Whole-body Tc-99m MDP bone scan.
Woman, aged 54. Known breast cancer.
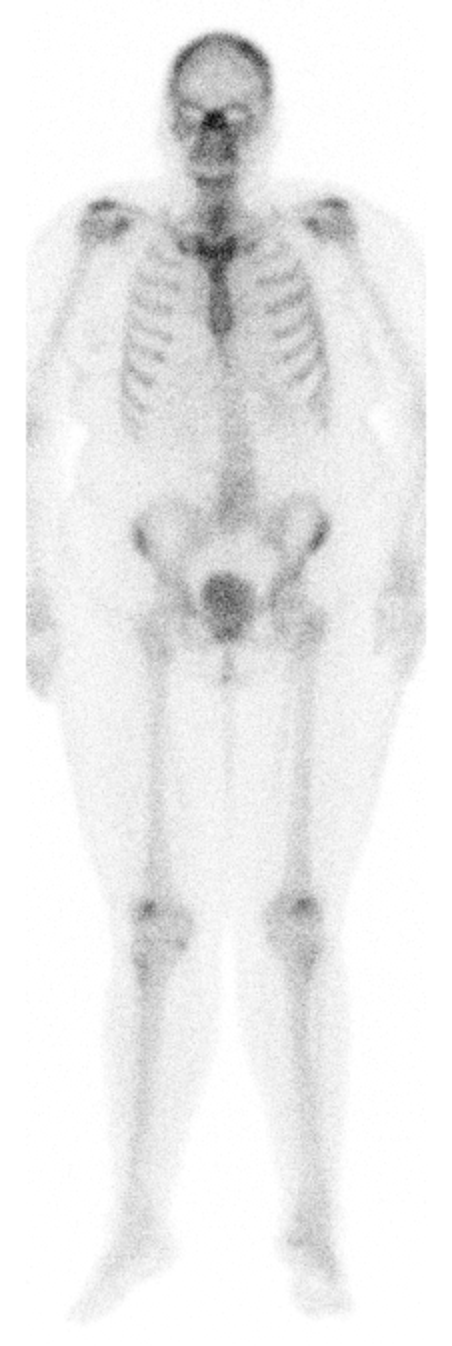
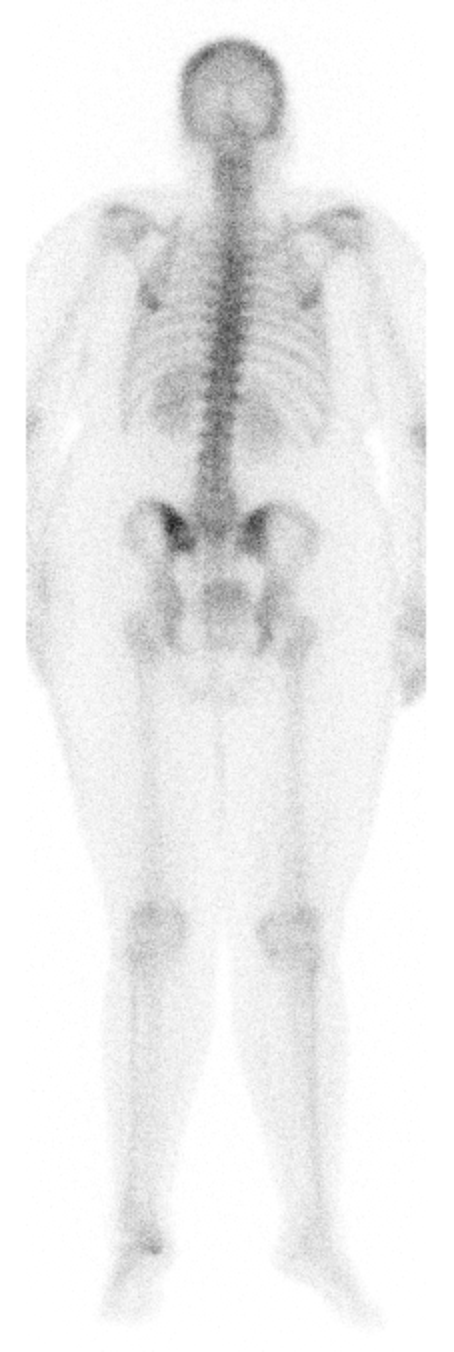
Anterior and posterior views.
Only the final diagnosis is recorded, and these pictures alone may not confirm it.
Conclusion: no bone metastases.